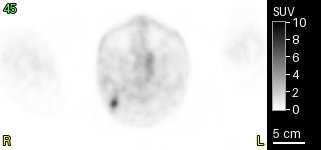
Axial 18F-FDG PET slices in inverted grey.
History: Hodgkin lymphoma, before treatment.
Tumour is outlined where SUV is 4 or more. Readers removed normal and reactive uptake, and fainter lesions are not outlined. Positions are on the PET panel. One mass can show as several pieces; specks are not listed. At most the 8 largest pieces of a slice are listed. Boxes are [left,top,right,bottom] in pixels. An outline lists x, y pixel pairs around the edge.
Slice 45, neck: tumour on the right, box [109,99,117,107], SUVmax 7.1.
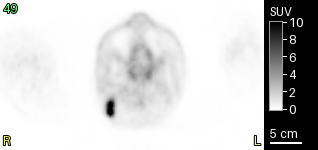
Slice 49, neck: tumour on the right, box [107,99,114,117], SUVmax 13.9.
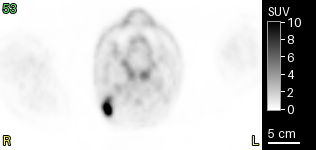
Slice 53, neck: tumour on the right, box [102,97,112,117], SUVmax 16.3.
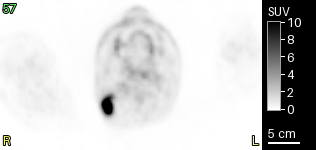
Slice 57, neck: tumour on the right, box [102,94,114,117], SUVmax 20.4.
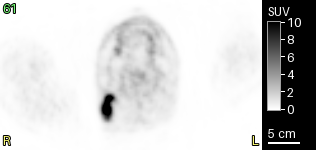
Slice 61, neck: tumour on the right, box [102,94,114,122], SUVmax 16.6.
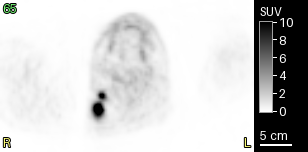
Slice 65, neck: tumour on the right, box [91,91,107,119], SUVmax 18.1.
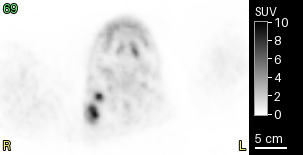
Slice 69, neck: tumour on the right, box [86,104,99,122], SUVmax 9.3; on the right, box [94,94,104,102], SUVmax 8.4.
On these slices: tumour at the level of the neck, on the right, SUVmax 20.4.